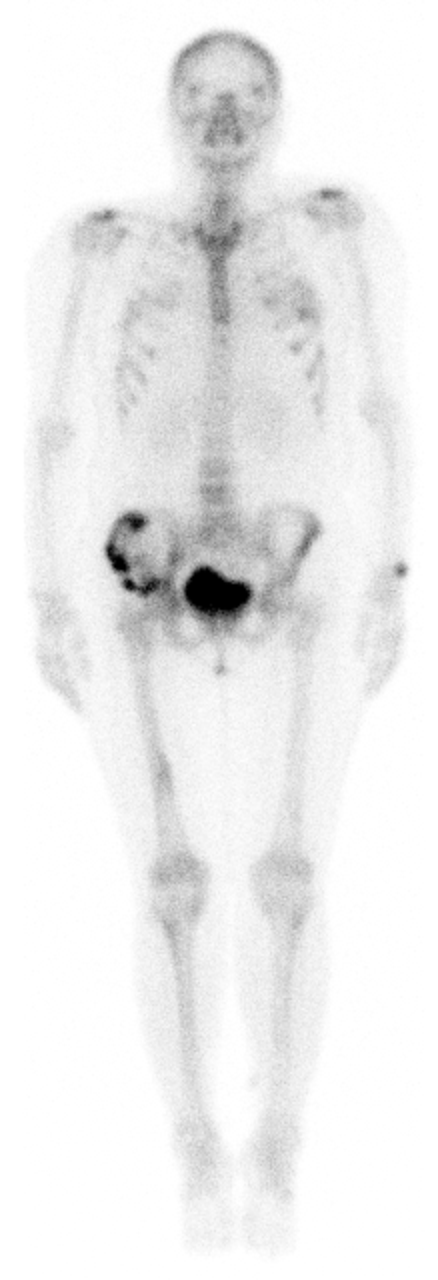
Anterior.
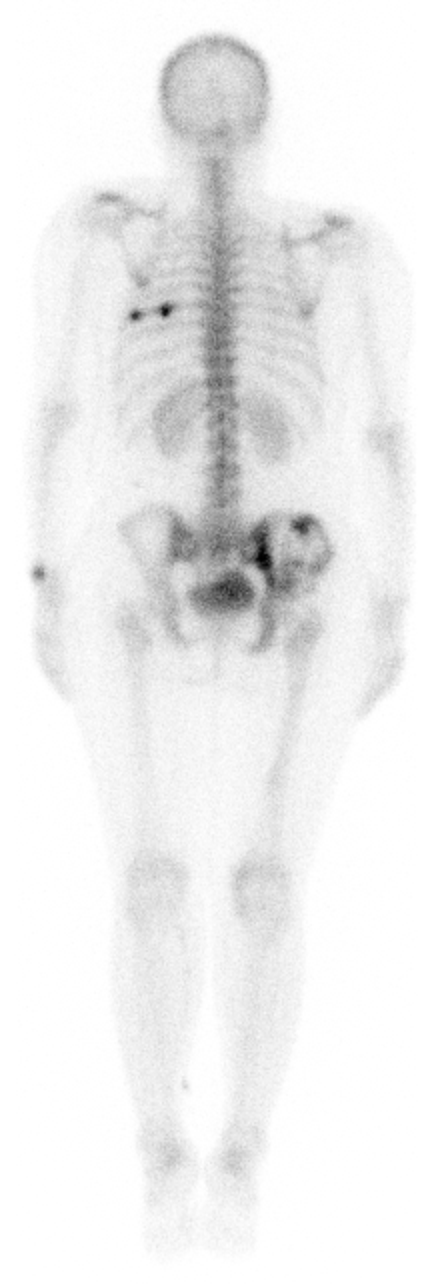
Posterior.
Bone scintigraphy of the whole body.
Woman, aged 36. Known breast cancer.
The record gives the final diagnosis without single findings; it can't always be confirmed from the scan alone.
Impression: bone metastases.